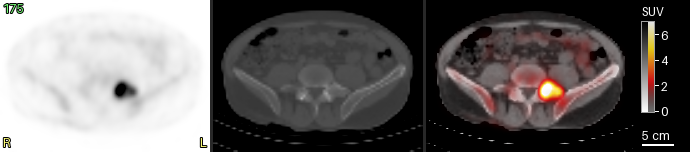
PET/CT with FDG, axial slices, top to bottom.
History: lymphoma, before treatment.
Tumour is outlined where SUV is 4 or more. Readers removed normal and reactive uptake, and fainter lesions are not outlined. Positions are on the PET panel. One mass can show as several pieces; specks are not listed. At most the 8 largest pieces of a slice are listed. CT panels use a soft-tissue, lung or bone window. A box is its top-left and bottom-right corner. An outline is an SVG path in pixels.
Slice 175, pelvis: tumour in bone, on the left, box (115, 82), (135, 97), SUVmax 11.3.
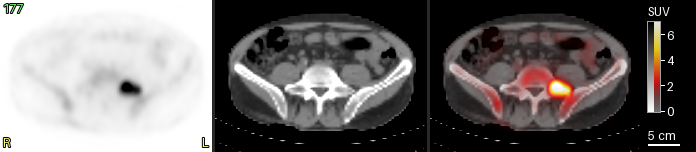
Slice 177, pelvis: tumour on the left, box (120, 80), (140, 95), SUVmax 10.0.
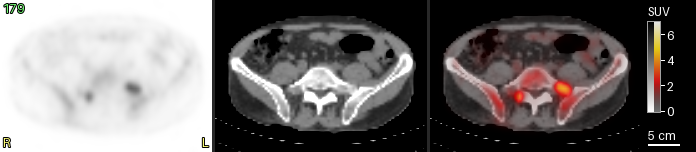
Slice 179, pelvis: tumour on the left, box (130, 87), (135, 90), SUVmax 4.3.
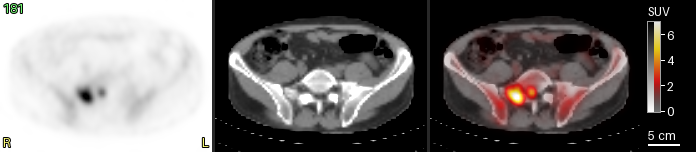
Slice 181, pelvis: tumour on the right, box (80, 90), (92, 102), SUVmax 7.8.
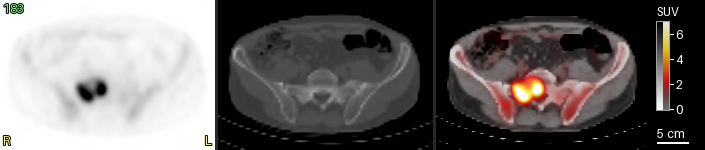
Slice 183, pelvis: tumour in bone, on the right, outline M98 79L91 89L87 85L77 86V94L86 103H91L97 96L101 98L108 91V86Z, SUVmax 9.4.
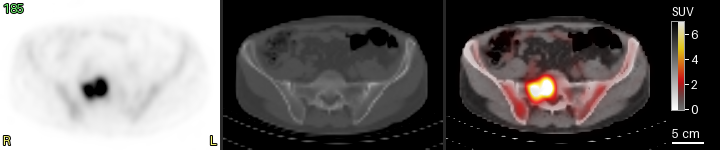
Slice 185, pelvis: tumour in bone, on the right, outline M99 77L94 82H86L82 86L88 100L104 98L108 94V84L105 78Z, SUVmax 11.4.
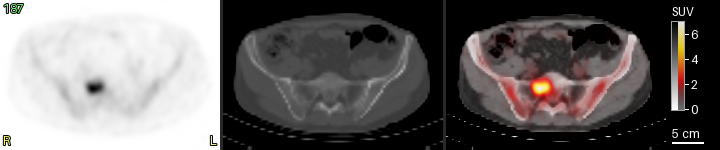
Slice 187, pelvis: tumour in bone, on the right, box (87, 83), (103, 93), SUVmax 7.2.
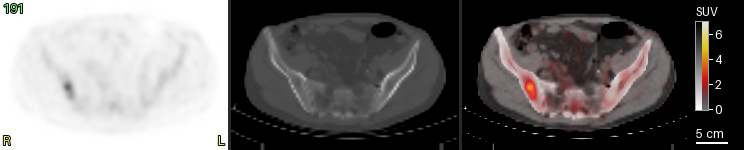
Slice 191, pelvis: tumour in bone, on the right, box (65, 85), (70, 88), SUVmax 4.1.
These slices show tumour at the level of the pelvis, mostly in bone, on both sides; the highest SUV on them is 11.4.
Histology: DLBCL (diffuse large B-cell lymphoma).